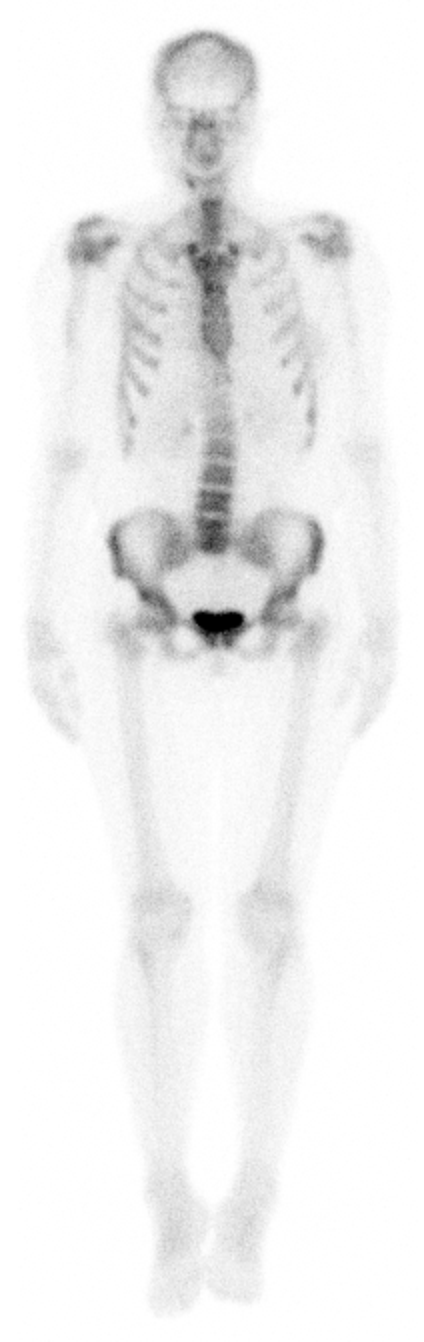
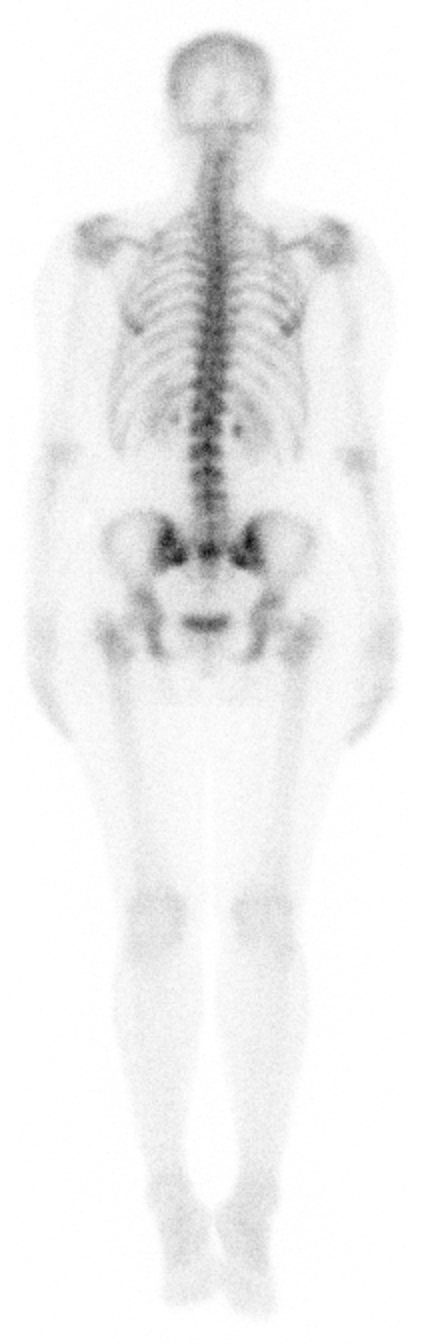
Whole-body bone scintigraphy with Tc-99m MDP.
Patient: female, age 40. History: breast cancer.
Anterior and posterior views.
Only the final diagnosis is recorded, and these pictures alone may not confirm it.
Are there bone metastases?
No bone metastases.